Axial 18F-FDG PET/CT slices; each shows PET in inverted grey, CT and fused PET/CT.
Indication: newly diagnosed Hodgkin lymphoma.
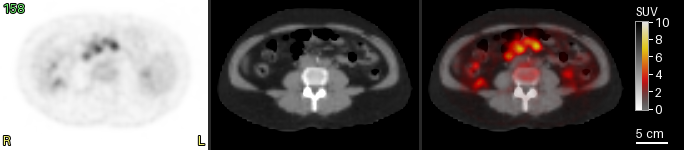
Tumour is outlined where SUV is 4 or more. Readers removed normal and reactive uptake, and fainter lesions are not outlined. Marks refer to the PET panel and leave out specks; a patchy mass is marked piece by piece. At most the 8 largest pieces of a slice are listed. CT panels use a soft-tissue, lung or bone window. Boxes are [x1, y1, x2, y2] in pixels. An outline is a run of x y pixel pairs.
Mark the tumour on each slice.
Slice 158, abdomen: tumour on the right, box [83, 52, 90, 60], SUVmax 5.6; near the midline, outline 103 40 102 44 94 42 90 49 94 53 101 53 104 45 109 45 111 50 118 49 118 43 115 40, SUVmax 7.6.
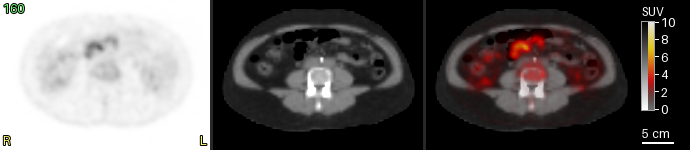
Slice 160, abdomen: tumour on the right, outline 91 42 85 54 89 58 94 50 104 49 99 42, SUVmax 6.4.
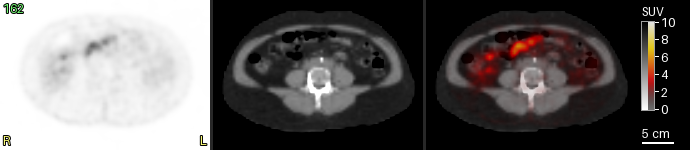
Slice 162, abdomen: tumour on the right, box [87, 42, 100, 55], SUVmax 6.1; near the midline, box [102, 40, 108, 45], SUVmax 4.8.
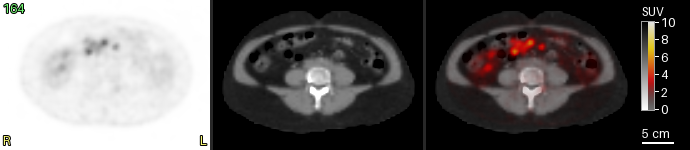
Slice 164, abdomen: tumour on the right, box [85, 48, 92, 55], SUVmax 6.0; near the midline, box [100, 40, 108, 47], SUVmax 5.9.
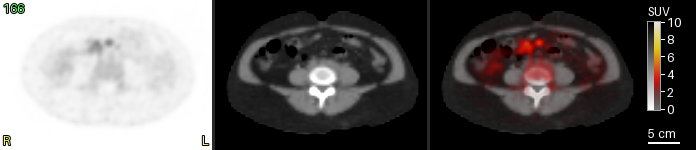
Slice 166, abdomen: tumour on the right, box [95, 43, 100, 50], SUVmax 4.7; near the midline, box [107, 40, 112, 45], SUVmax 4.7.
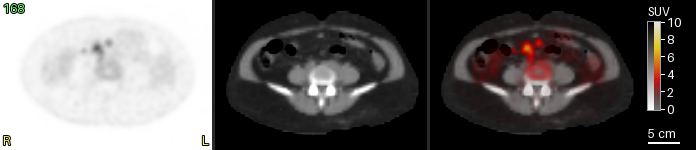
Slice 168, pelvis: tumour on the right, box [93, 45, 102, 55], SUVmax 6.3.
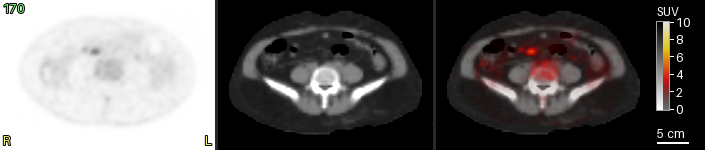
Slice 170, pelvis: tumour on the right, box [93, 50, 97, 53], SUVmax 5.1.
On these slices: tumour from the abdomen to the pelvis, SUVmax 7.6.